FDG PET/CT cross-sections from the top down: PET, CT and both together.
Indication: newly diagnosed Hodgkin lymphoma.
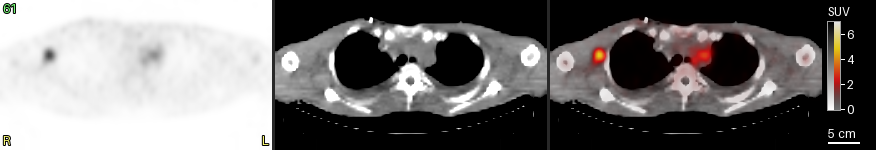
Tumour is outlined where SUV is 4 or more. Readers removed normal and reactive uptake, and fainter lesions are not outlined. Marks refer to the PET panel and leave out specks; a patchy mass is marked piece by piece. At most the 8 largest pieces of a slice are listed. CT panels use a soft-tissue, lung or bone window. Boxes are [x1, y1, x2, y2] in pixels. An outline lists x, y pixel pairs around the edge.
{"slice": 61, "level": "chest", "tumour": [{"place": "in the axilla, on the right", "box": [47, 52, 52, 60], "suv_max": 5.0}]}
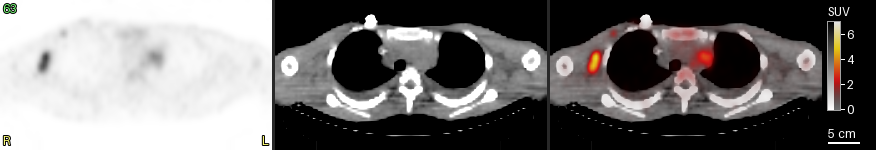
{"slice": 63, "level": "chest", "tumour": [{"place": "in the axilla, on the right", "box": [40, 55, 47, 70], "suv_max": 5.4}]}
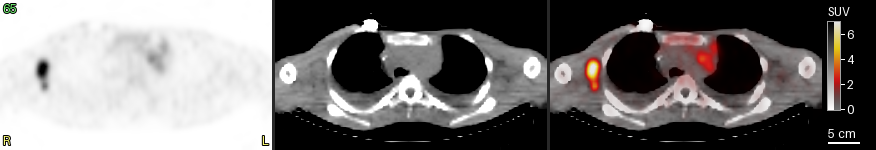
{"slice": 65, "level": "chest", "tumour": [{"place": "in the axilla, on the right", "box": [37, 60, 47, 78], "suv_max": 7.7}]}
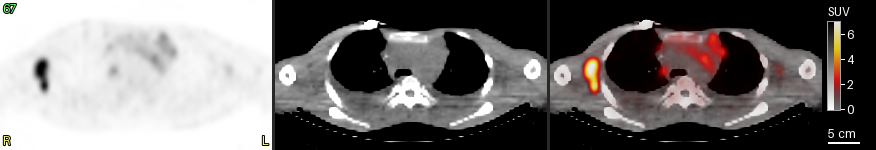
{"slice": 67, "level": "chest", "tumour": [{"place": "in the axilla, on the right", "box": [35, 60, 47, 90], "suv_max": 7.6}]}
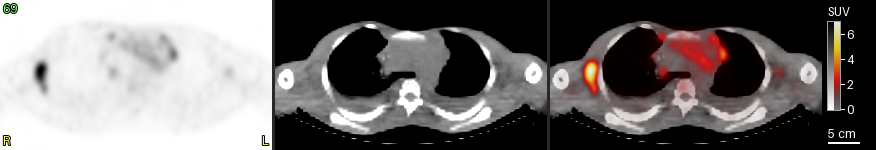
{"slice": 69, "level": "chest", "tumour": [{"place": "in the axilla, on the right", "box": [35, 62, 47, 82], "suv_max": 7.4}]}
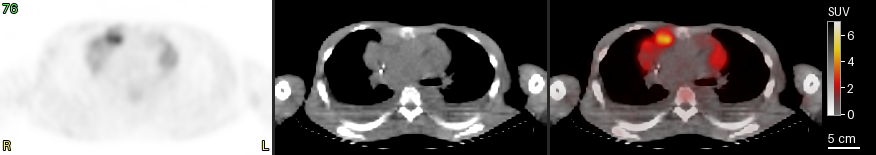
{"slice": 76, "level": "chest", "tumour": [{"place": "on the right", "box": [110, 37, 120, 43], "suv_max": 4.7}]}
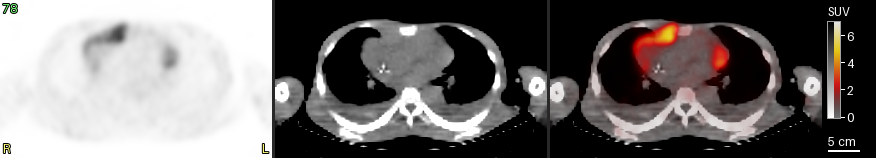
{"slice": 78, "level": "chest", "tumour": [{"place": "on the right", "box": [110, 28, 122, 40], "suv_max": 5.2}]}
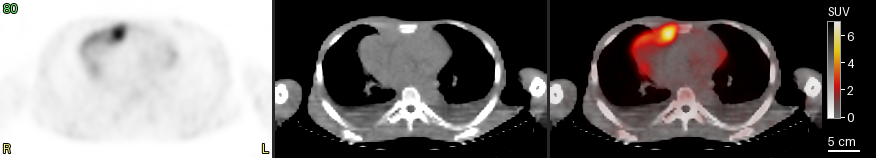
{"slice": 80, "level": "chest", "tumour": [{"place": "on the right", "box": [112, 28, 125, 40], "suv_max": 6.7}]}
On these slices: tumour at the level of the chest, mostly in the axilla, on the right, SUVmax 7.7.